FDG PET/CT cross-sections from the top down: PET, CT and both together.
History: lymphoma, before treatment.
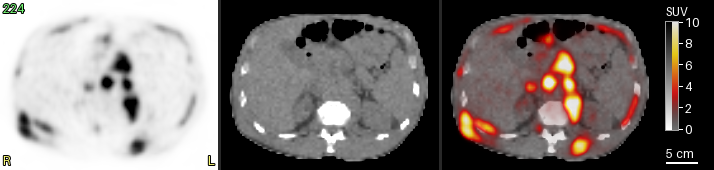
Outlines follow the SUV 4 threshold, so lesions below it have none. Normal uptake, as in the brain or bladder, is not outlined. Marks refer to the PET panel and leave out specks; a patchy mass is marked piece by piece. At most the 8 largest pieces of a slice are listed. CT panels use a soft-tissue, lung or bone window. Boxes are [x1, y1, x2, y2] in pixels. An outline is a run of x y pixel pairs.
Slice 224, abdomen: tumour on the right, outline 21 112 18 114 18 132 27 140 38 140 30 127 30 117, SUVmax 9.9; on the right, outline 36 119 33 124 36 127 44 132 53 132 45 122, SUVmax 7.1; on the right, box [84, 84, 94, 91], SUVmax 5.8; near the midline, box [99, 74, 114, 91], SUVmax 13.9; near the midline, box [104, 36, 109, 43], SUVmax 5.6; on the left, outline 119 51 112 64 112 71 122 76 124 98 122 106 129 121 136 122 139 114 139 97 132 90 134 84 129 77 132 73 132 62 126 53, SUVmax 12.2; on the left, box [129, 140, 147, 155], SUVmax 9.3.
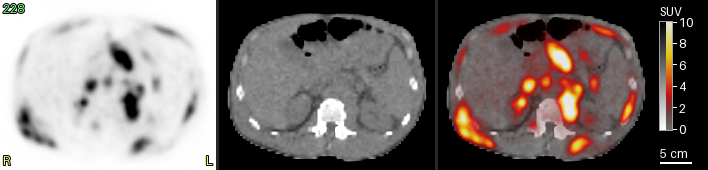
Slice 228, abdomen: tumour on the right, outline 21 107 18 124 23 137 34 140 39 145 57 147 53 140 38 133 30 117 30 109, SUVmax 10.3; on the right, box [84, 79, 97, 94], SUVmax 10.0; near the midline, box [104, 76, 112, 86], SUVmax 6.4; on the left, outline 110 43 109 55 117 66 127 73 132 71 135 62 130 52 119 43, SUVmax 13.5; on the left, outline 125 78 127 90 119 103 125 111 127 121 136 122 140 116 140 100 145 93 145 87 142 84 131 86, SUVmax 13.0; on the left, box [132, 137, 150, 152], SUVmax 8.5; on the left, box [158, 28, 175, 36], SUVmax 5.4; on the left, outline 194 93 193 100 186 109 186 120 196 111 193 103 196 101 195 93, SUVmax 8.3.
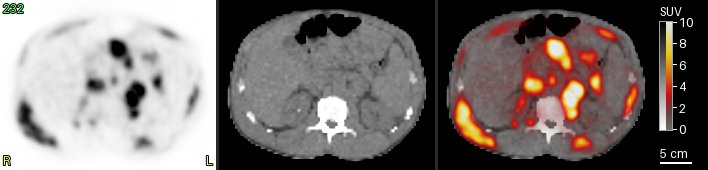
Slice 232, abdomen: tumour on the right, outline 23 98 18 107 18 124 23 129 25 136 42 145 56 147 56 140 53 137 47 137 33 120 33 110, SUVmax 9.9; on the right, box [86, 76, 107, 94], SUVmax 9.9; on the left, outline 112 38 109 41 109 55 115 61 121 61 128 71 132 71 136 68 132 64 130 49 124 41, SUVmax 13.2; on the left, outline 133 81 125 92 125 106 130 119 137 119 140 116 140 103 145 98 147 89 142 81, SUVmax 14.5; on the left, box [137, 137, 152, 147], SUVmax 7.2; on the left, box [143, 53, 155, 61], SUVmax 4.9; on the left, box [152, 74, 163, 91], SUVmax 10.1; on the left, outline 194 89 188 100 189 112 189 113 198 99 198 89, SUVmax 7.4.
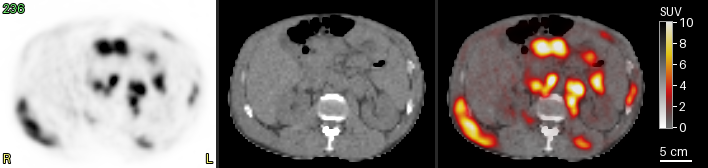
Slice 236, abdomen: tumour on the right, outline 21 99 18 102 18 117 25 131 41 145 55 145 56 141 52 137 47 137 41 126 28 116 28 102, SUVmax 9.8; near the midline, outline 110 74 109 80 105 84 99 79 91 83 95 92 103 92 105 97 112 93 119 81 119 74, SUVmax 12.7; on both sides of the midline, outline 100 38 94 41 94 50 100 56 111 56 115 54 117 56 127 56 130 52 124 38 109 41, SUVmax 12.3; on the left, outline 133 79 127 85 130 93 127 101 132 108 132 114 139 115 140 101 147 94 147 87 144 81, SUVmax 12.2; on the left, box [137, 138, 152, 148], SUVmax 6.0; on the left, box [147, 53, 157, 64], SUVmax 6.1; on the left, box [152, 71, 165, 94], SUVmax 10.7; on the left, box [188, 87, 198, 104], SUVmax 6.0.
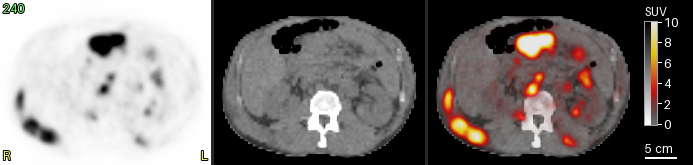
Slice 240, abdomen: tumour on the right, box [15, 91, 25, 109], SUVmax 8.1; on the right, outline 28 117 23 120 23 129 29 135 47 145 55 145 58 142 58 135 52 129 42 127 37 119, SUVmax 10.1; on both sides of the midline, outline 100 33 89 39 89 50 99 58 107 58 116 48 125 50 127 36 124 33, SUVmax 13.4; on the right, box [92, 114, 96, 119], SUVmax 4.2; near the midline, outline 110 74 107 76 107 82 99 87 97 94 109 94 109 86 114 81 114 74, SUVmax 10.2; on the left, box [137, 137, 145, 145], SUVmax 5.4; on the left, box [153, 71, 163, 86], SUVmax 6.3.
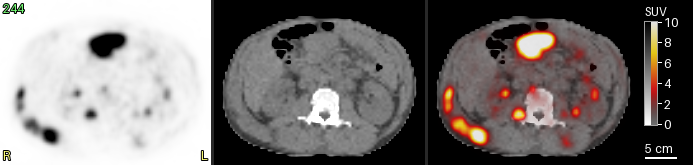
Slice 244, abdomen: tumour on the right, box [15, 89, 25, 111], SUVmax 9.1; on the right, outline 26 119 25 128 34 135 42 137 43 141 49 145 58 142 58 132 53 127 42 127 35 119, SUVmax 11.7; on the right, box [84, 109, 97, 119], SUVmax 9.1; near the midline, outline 100 33 89 39 89 50 92 56 112 58 116 51 127 45 127 36 124 33, SUVmax 13.8.
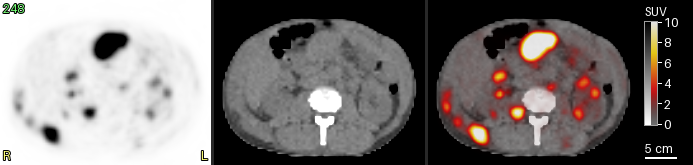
Slice 248, abdomen: tumour on the right, box [15, 104, 20, 111], SUVmax 5.6; on the right, box [41, 124, 61, 145], SUVmax 13.0; on the right, box [66, 71, 76, 81], SUVmax 7.6; on the right, box [84, 107, 97, 119], SUVmax 10.9; on both sides of the midline, outline 108 30 94 41 92 46 92 53 97 61 109 61 127 48 130 42 127 33, SUVmax 14.4; on the left, box [153, 79, 160, 86], SUVmax 5.2.
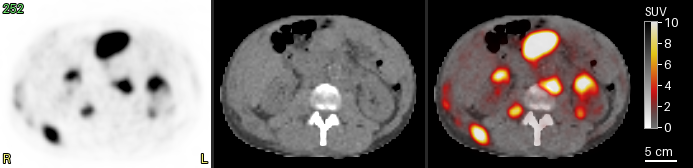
Slice 252, abdomen: tumour on the right, box [43, 125, 61, 145], SUVmax 12.7; on the right, box [64, 69, 81, 81], SUVmax 11.0; on the right, box [81, 104, 94, 117], SUVmax 8.5; near the midline, outline 109 31 102 33 94 41 94 55 100 61 109 61 113 56 122 53 132 40 129 33 124 31, SUVmax 15.3; on the left, box [112, 76, 135, 94], SUVmax 14.1; on the left, box [145, 74, 168, 94], SUVmax 12.0.
On these slices: tumour at the level of the abdomen, on both sides, SUVmax 15.3.
Histology: diffuse large B-cell lymphoma.